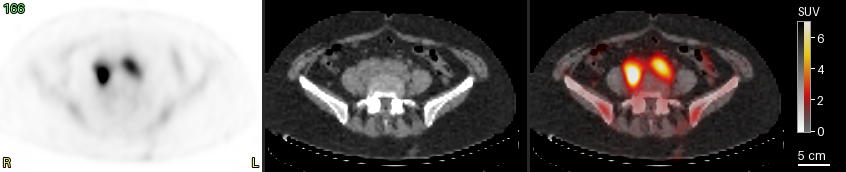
FDG PET/CT cross-sections from the top down: PET, CT and both together.
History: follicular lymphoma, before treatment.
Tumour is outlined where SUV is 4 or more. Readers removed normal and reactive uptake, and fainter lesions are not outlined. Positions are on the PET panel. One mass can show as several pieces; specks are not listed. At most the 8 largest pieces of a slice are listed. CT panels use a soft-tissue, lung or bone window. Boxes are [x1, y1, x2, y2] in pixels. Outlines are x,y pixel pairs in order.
Slice 166, abdomen: tumour on the right, box [95, 65, 110, 85], SUVmax 14.6; near the midline, box [122, 60, 140, 75], SUVmax 6.6.
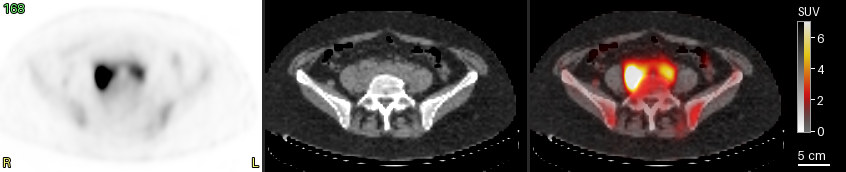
Slice 168, abdomen: tumour on the right, outline [98,65,95,68,95,84,100,92,104,92,115,79,117,68], SUVmax 20.9; on the left, box [130, 65, 145, 80], SUVmax 5.9.
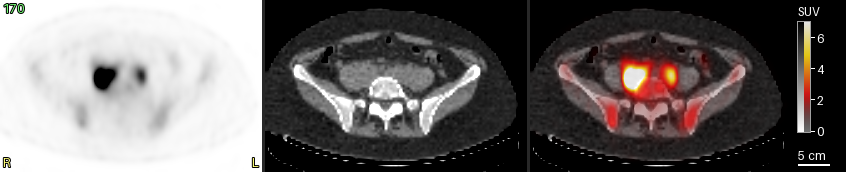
Slice 170, pelvis: tumour on the right, outline [98,65,92,73,92,81,98,90,107,92,117,77,117,68], SUVmax 20.7; on the left, box [137, 70, 145, 82], SUVmax 6.3.
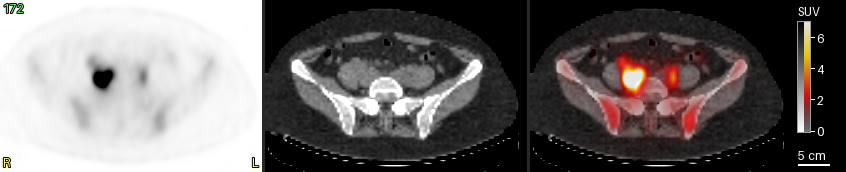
Slice 172, pelvis: tumour on the right, outline [96,67,92,73,92,81,98,90,106,90,115,79,115,71,108,67,106,70,102,70], SUVmax 17.9.
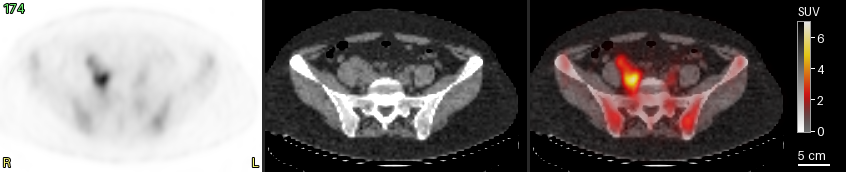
Slice 174, pelvis: tumour on the right, box [95, 75, 107, 87], SUVmax 6.3.
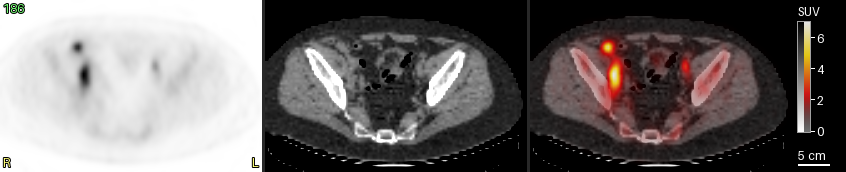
Slice 186, pelvis: tumour on the right, box [80, 65, 90, 87], SUVmax 7.0.
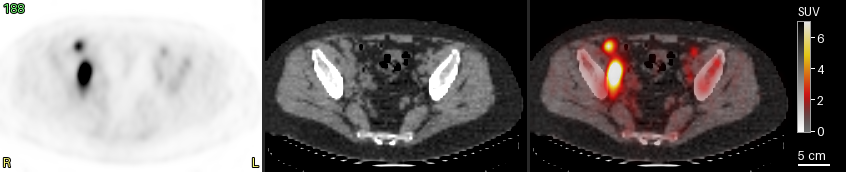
Slice 188, pelvis: tumour on the right, box [77, 60, 92, 90], SUVmax 15.1.
On these slices: tumour from the abdomen to the pelvis, on both sides, SUVmax 20.9.